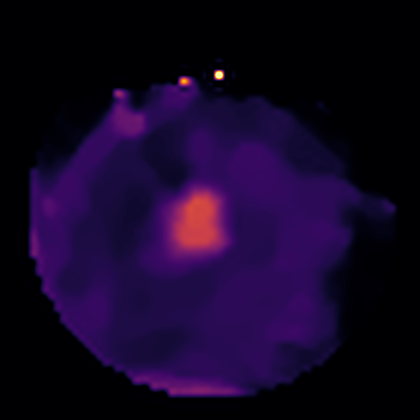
Myocardial perfusion SPECT with Tc-99m sestamibi at rest.
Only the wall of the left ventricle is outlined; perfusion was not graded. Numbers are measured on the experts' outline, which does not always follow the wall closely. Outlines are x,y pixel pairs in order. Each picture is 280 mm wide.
The front of the chest is at the top and the patient's left on the right.
Transaxial slice 1 of 7, from the top down, 12 mm apart.
Wall outline [195,192,212,192,221,201,221,242,212,251,178,251,168,236,174,207].
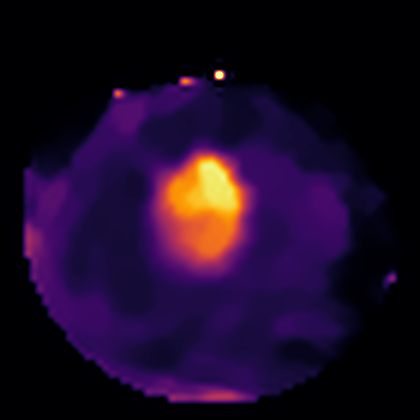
Slice 2.
Wall outline [195,150,212,150,219,156,233,158,239,165,239,176,251,189,245,236,223,269,186,267,169,255,156,224,156,183].
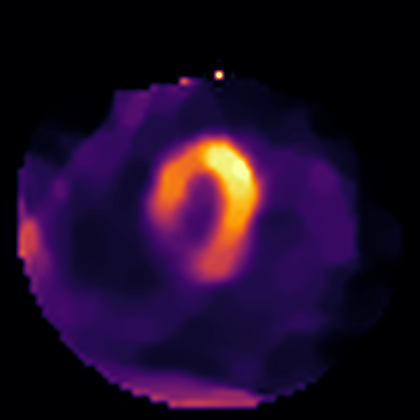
Slice 3.
Wall outline [195,138,230,138,255,162,263,177,263,206,251,219,245,254,237,269,218,281,201,281,192,272,192,255,216,218,216,195,209,187,201,185,193,192,179,224,170,233,162,231,150,218,150,189,156,182,156,171,180,146].
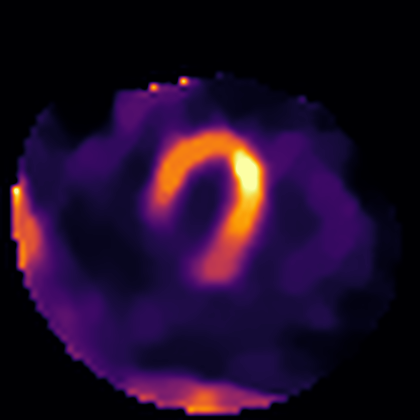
Slice 4.
Wall outline [213,126,224,126,249,139,269,165,269,200,263,207,263,218,229,281,202,281,198,277,198,261,210,248,216,225,234,194,234,183,221,163,207,161,192,169,171,209,164,215,150,211,150,183,156,176,156,159,169,140,188,138].
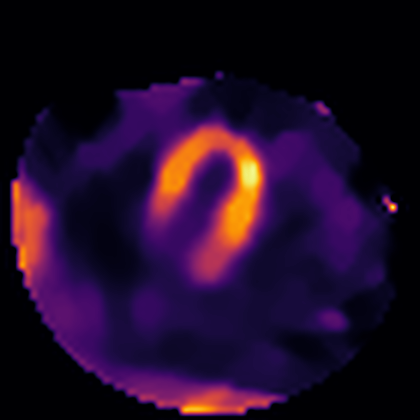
Slice 5.
Wall outline [201,126,224,126,248,138,269,171,269,206,251,231,251,242,234,253,212,281,201,281,194,275,192,255,204,242,216,207,234,188,232,162,224,155,210,157,191,177,191,188,177,209,164,221,150,217,156,171,168,147].
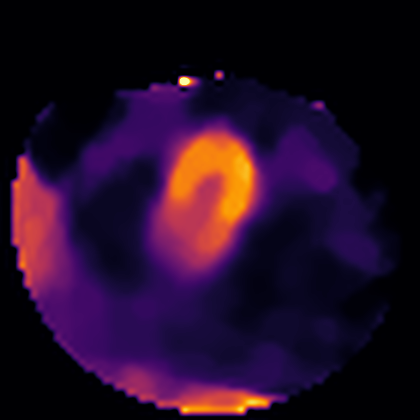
Slice 6.
Wall outline [207,126,224,126,249,144,251,158,263,177,263,194,239,225,231,245,206,269,189,269,174,261,156,236,156,207,168,182,174,147].
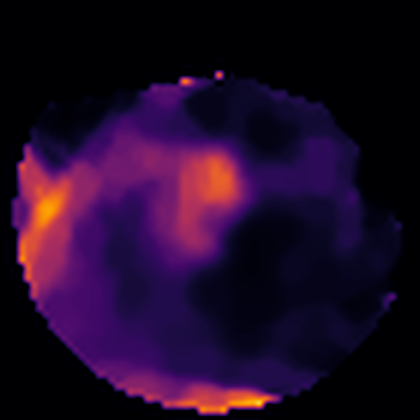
Slice 7.
Wall outline [189,150,224,150,245,183,245,194,223,216,200,251,180,249,168,236,168,225,162,218,174,194,174,171].
Outlined in 3D, the left ventricular wall measures 303 mL.